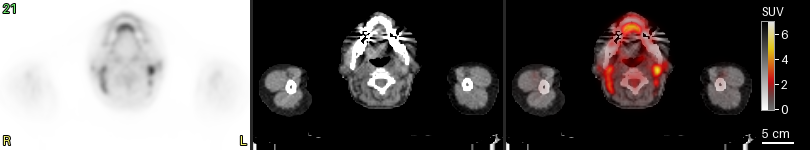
Axial 18F-FDG PET/CT slices; each shows PET in inverted grey, CT and fused PET/CT.
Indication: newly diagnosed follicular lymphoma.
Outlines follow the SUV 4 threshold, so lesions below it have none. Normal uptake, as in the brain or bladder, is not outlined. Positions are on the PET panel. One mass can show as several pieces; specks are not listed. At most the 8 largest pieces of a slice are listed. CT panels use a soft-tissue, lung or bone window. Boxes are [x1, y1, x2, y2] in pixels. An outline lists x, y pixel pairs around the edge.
Slice 21, neck: tumour on the left, box [149, 67, 154, 73], SUVmax 5.4.
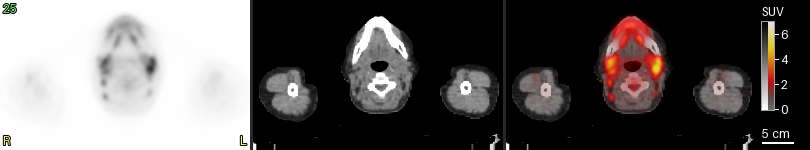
Slice 25, neck: tumour on the left, box [147, 58, 154, 73], SUVmax 5.7.
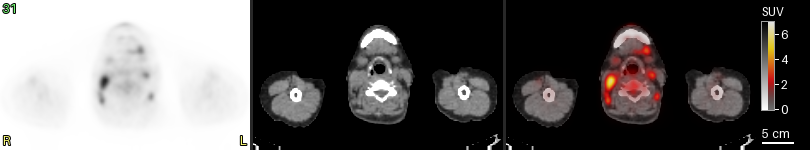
Slice 31, neck: tumour on the right, box [101, 77, 108, 87], SUVmax 6.0.
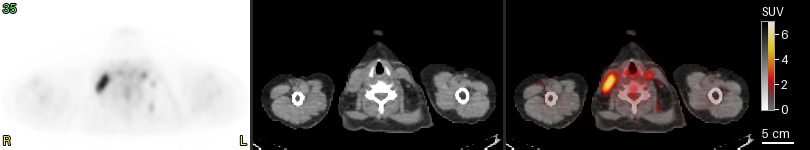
Slice 35, neck: tumour on the right, box [98, 75, 108, 91], SUVmax 6.1.
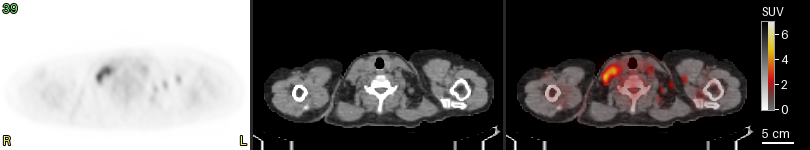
Slice 39, lower neck and thoracic inlet: tumour on the right, box [98, 74, 103, 79], SUVmax 4.8; on the right, box [103, 69, 110, 74], SUVmax 4.5.
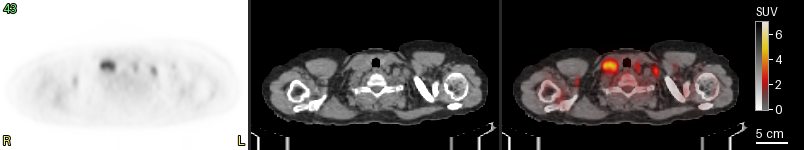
Slice 43, lower neck and thoracic inlet: tumour on the right, box [101, 63, 113, 68], SUVmax 4.9.
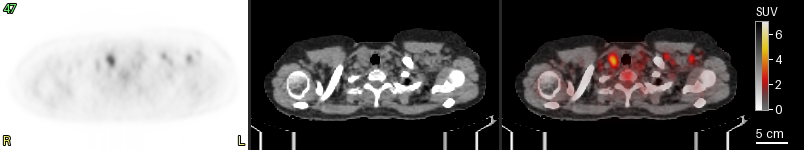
Slice 47, lower neck and thoracic inlet: tumour on the right, box [109, 58, 113, 63], SUVmax 4.6.
These slices show tumour from the neck to the thoracic inlet, on both sides; the highest SUV on them is 6.1.